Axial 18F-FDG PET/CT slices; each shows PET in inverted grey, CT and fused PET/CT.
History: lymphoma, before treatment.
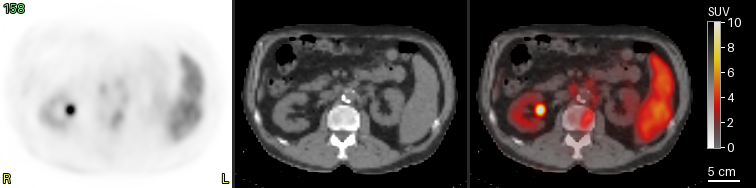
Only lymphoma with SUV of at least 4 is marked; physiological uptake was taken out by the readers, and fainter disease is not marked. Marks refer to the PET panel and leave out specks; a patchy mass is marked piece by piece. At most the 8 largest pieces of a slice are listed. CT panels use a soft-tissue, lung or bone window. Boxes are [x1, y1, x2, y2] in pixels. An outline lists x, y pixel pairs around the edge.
{"slice": 158, "level": "abdomen", "tumour": [{"place": "in the spleen", "outline": [185, 57, 187, 81, 185, 88, 190, 92, 192, 99, 183, 100, 180, 103, 182, 116, 172, 124, 172, 130, 176, 134, 184, 125, 200, 117, 195, 96, 200, 92, 200, 76, 197, 74, 197, 68, 194, 68], "suv_max": 5.5}]}
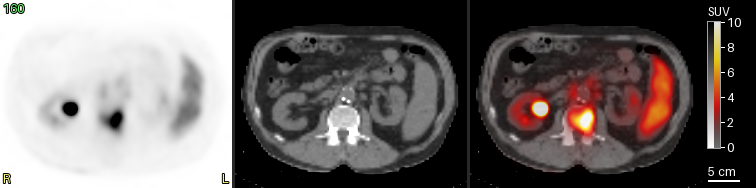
{"slice": 160, "level": "abdomen", "tumour": [{"place": "near the midline", "outline": [115, 108, 110, 113, 103, 113, 100, 116, 100, 122, 113, 133, 119, 133, 125, 122, 125, 114, 122, 108], "suv_max": 14.3}, {"place": "on the left", "outline": [188, 64, 187, 70, 189, 72, 185, 78, 187, 99, 180, 105, 174, 129, 187, 125, 200, 112, 197, 97, 200, 94, 200, 76], "suv_max": 5.7}]}
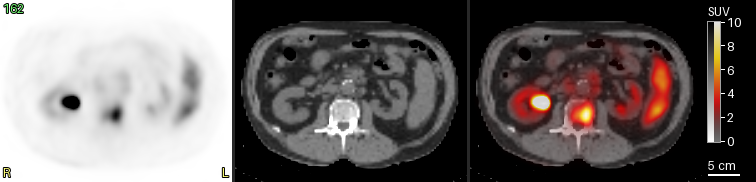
{"slice": 162, "level": "abdomen", "tumour": [{"place": "in bone, near the midline", "box": [105, 105, 122, 124], "suv_max": 9.9}, {"place": "on the left", "outline": [190, 97, 182, 105, 180, 119, 191, 115, 195, 109, 195, 101], "suv_max": 6.3}, {"place": "on the left", "box": [185, 67, 197, 92], "suv_max": 5.5}]}
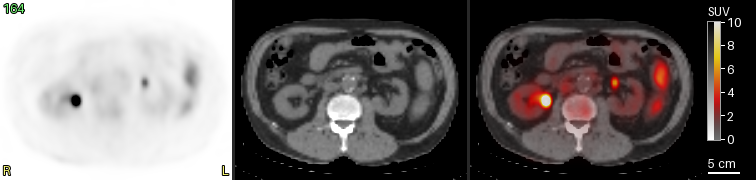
{"slice": 164, "level": "abdomen", "tumour": [{"place": "on the left", "box": [187, 68, 195, 85], "suv_max": 5.2}]}
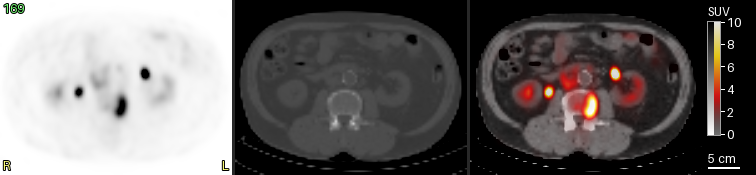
{"slice": 169, "level": "abdomen", "tumour": [{"place": "in bone, on the left", "box": [112, 95, 127, 118], "suv_max": 12.5}]}
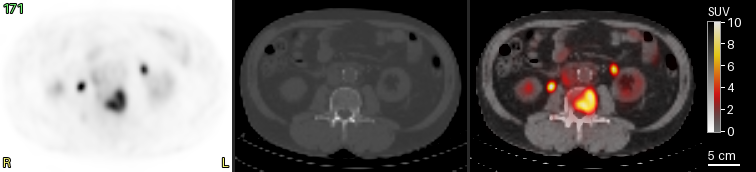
{"slice": 171, "level": "abdomen", "tumour": [{"place": "in bone, near the midline", "box": [105, 90, 127, 112], "suv_max": 9.1}]}
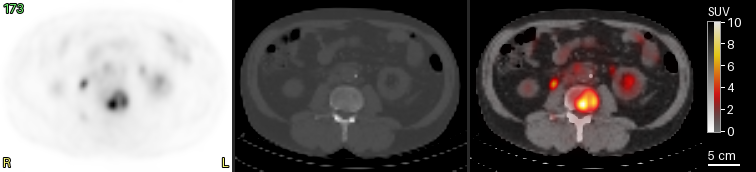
{"slice": 173, "level": "abdomen", "tumour": [{"place": "in bone, near the midline", "box": [107, 92, 127, 110], "suv_max": 9.9}]}
On these slices: tumour at the level of the abdomen, partly in bone and the spleen, SUVmax 14.3.
Tissue diagnosis: DLBCL (diffuse large B-cell lymphoma).